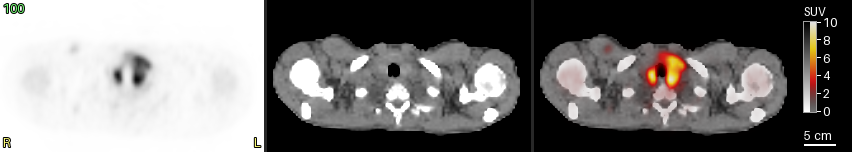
Axial 18F-FDG PET/CT slices; each shows PET in inverted grey, CT and fused PET/CT.
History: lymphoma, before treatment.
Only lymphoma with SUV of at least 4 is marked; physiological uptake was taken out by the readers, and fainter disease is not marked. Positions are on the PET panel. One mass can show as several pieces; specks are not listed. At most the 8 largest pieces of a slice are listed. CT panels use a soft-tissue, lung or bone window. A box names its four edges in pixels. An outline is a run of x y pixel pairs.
Slice 100, lower neck and thoracic inlet: tumour on the right, box left=114, top=68, right=122, bottom=84, SUVmax 9.5; on the left, outline 132 56 132 83 135 86 142 86 145 83 145 72 150 70 150 62 142 56, SUVmax 9.8.
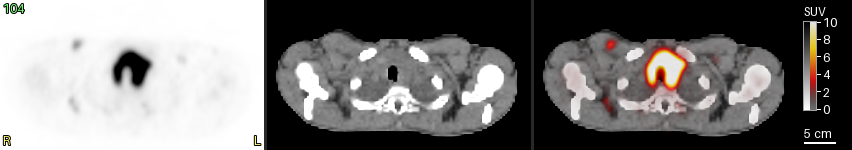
Slice 104, lower neck and thoracic inlet: tumour on both sides of the midline, outline 128 48 119 54 114 62 112 79 118 87 122 83 124 71 128 70 129 83 139 89 145 83 147 73 152 68 152 61, SUVmax 15.7.
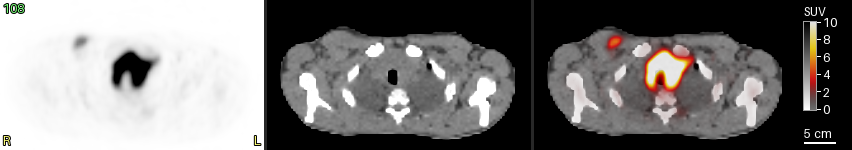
Slice 108, lower neck and thoracic inlet: tumour on the right, box left=76, top=38, right=86, bottom=46, SUVmax 5.3; on both sides of the midline, outline 125 51 112 64 112 84 115 89 121 89 124 76 128 74 132 88 142 89 157 59 143 58 134 51, SUVmax 16.5.
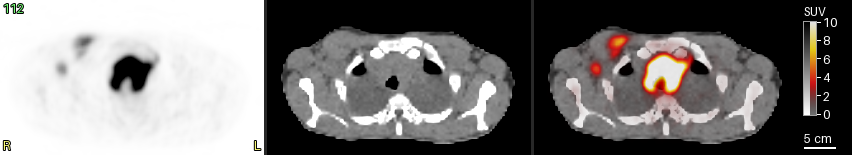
Slice 112, lower neck and thoracic inlet: tumour in the axilla, on the right, box left=59, top=66, right=66, bottom=71, SUVmax 4.4; on the right, box left=79, top=38, right=91, bottom=48, SUVmax 6.5; on both sides of the midline, outline 128 53 114 62 109 86 112 91 122 91 122 85 128 81 129 90 133 94 139 94 145 88 150 72 155 68 155 62 144 61, SUVmax 16.9.
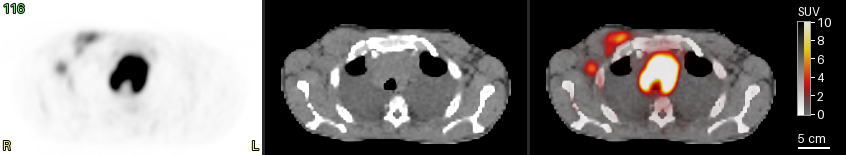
Slice 116, lower neck and thoracic inlet: tumour in the axilla, on the right, box left=59, top=64, right=66, bottom=71, SUVmax 5.0; on the right, box left=79, top=33, right=97, bottom=43, SUVmax 6.5; on both sides of the midline, outline 126 53 109 75 109 88 112 91 119 91 124 84 128 84 133 94 139 94 148 83 150 64 141 53, SUVmax 17.6.
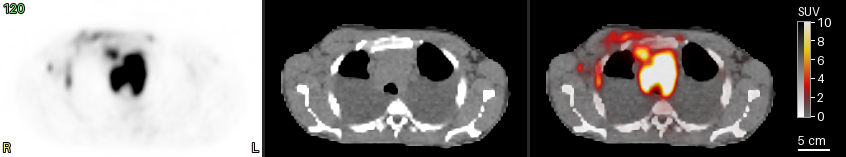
Slice 120, chest: tumour on the right, box left=66, top=76, right=71, bottom=86, SUVmax 5.7; on the right, box left=92, top=33, right=102, bottom=41, SUVmax 5.3; in the mediastinum, near the midline, outline 105 48 104 55 114 62 114 65 109 69 109 88 119 94 126 87 133 96 140 96 148 80 145 54 142 51 133 51 121 56 116 48, SUVmax 17.0.
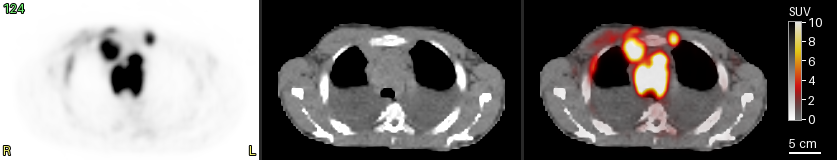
Slice 124, chest: tumour in the mediastinum, mainly on the right, crossing the midline, outline 107 28 99 41 99 53 105 61 117 63 109 72 112 91 119 96 124 91 127 91 137 99 142 94 142 86 145 83 145 69 142 67 145 59 141 53 135 51 121 61 119 55 122 53 122 46 109 36 111 33 114 33 114 28, SUVmax 16.4; on the left, box left=145, top=33, right=155, bottom=46, SUVmax 9.6.
On these slices: tumour from the thoracic inlet to the chest, partly in the mediastinum, on both sides, SUVmax 17.6.
Tissue diagnosis: DLBCL (diffuse large B-cell lymphoma).